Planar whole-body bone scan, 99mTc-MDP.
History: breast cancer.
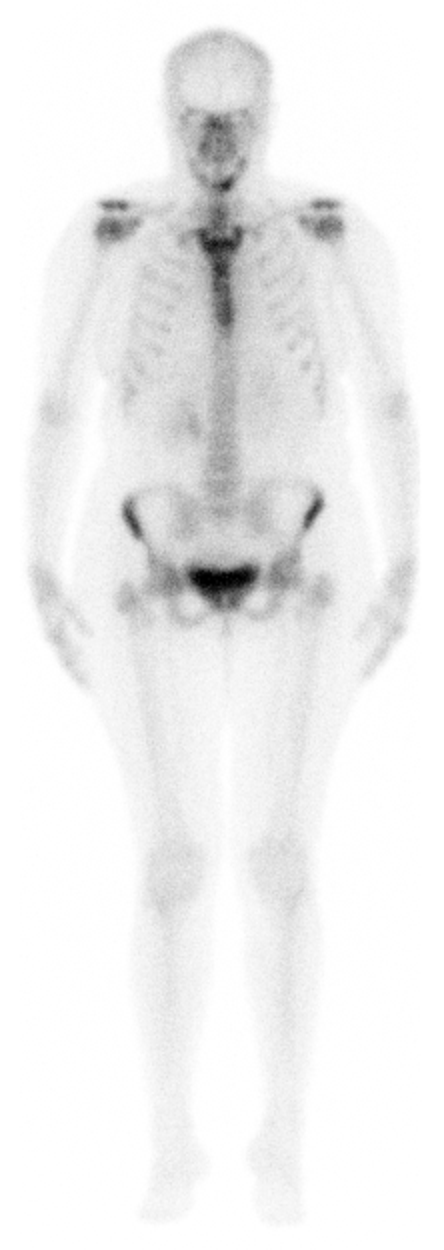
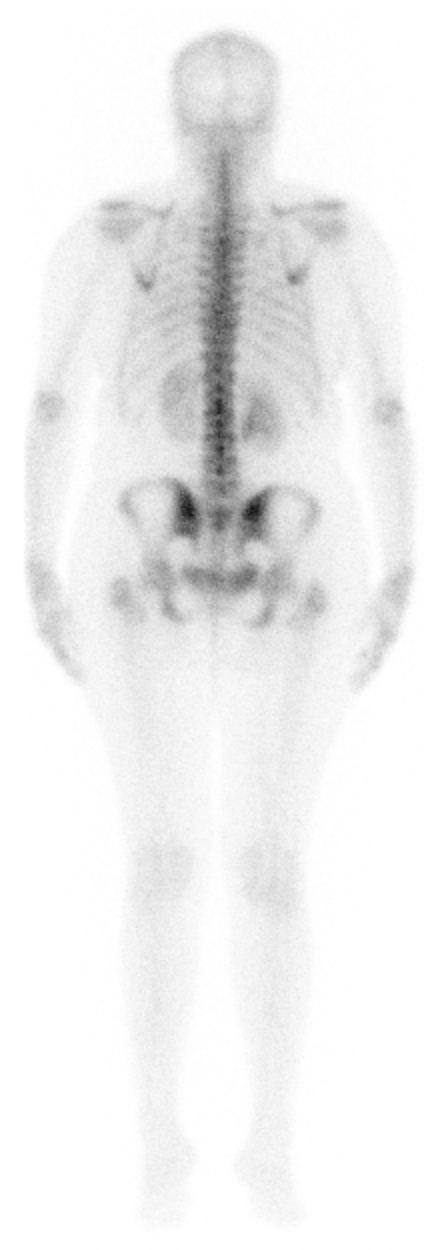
Anterior and posterior views.
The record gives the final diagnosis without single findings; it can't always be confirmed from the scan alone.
Final read: no bone metastases.